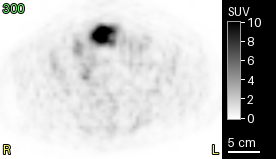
FDG PET cross-sections from the top down.
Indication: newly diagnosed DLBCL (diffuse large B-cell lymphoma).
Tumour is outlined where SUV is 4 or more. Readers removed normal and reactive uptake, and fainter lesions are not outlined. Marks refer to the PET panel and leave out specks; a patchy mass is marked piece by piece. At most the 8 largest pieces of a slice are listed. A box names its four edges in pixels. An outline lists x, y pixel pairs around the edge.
Slice 300, pelvis: tumour on the right, outline [101, 22, 88, 35, 90, 43, 115, 47, 117, 27], SUVmax 15.0.
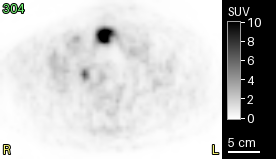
Slice 304, pelvis: tumour on the right, box left=96, top=26, right=116, bottom=43, SUVmax 13.9.
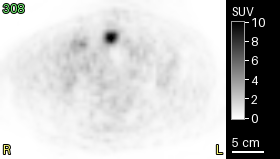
Slice 308, pelvis:
- On the right, box left=80, top=43, right=86, bottom=46, SUVmax 4.6
- Near the midline, box left=103, top=30, right=120, bottom=43, SUVmax 11.3
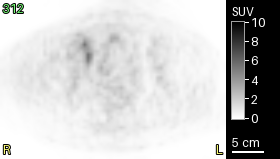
Slice 312, pelvis: tumour on the right, box left=86, top=53, right=93, bottom=63, SUVmax 5.6.
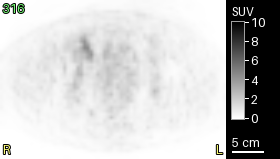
Slice 316, pelvis: tumour on the right, box left=83, top=40, right=93, bottom=56, SUVmax 4.6.
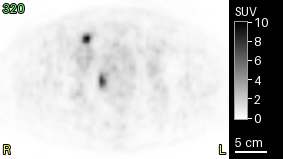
Slice 320, pelvis: tumour on the right, box left=83, top=33, right=90, bottom=43, SUVmax 10.4.
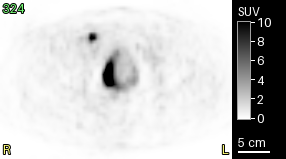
Slice 324, pelvis: tumour on the right, box left=89, top=33, right=96, bottom=43, SUVmax 11.8.
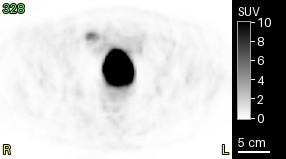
Slice 328, pelvis: tumour on the right, box left=86, top=33, right=96, bottom=40, SUVmax 6.0.
These slices show tumour at the level of the pelvis; the highest SUV on them is 15.0.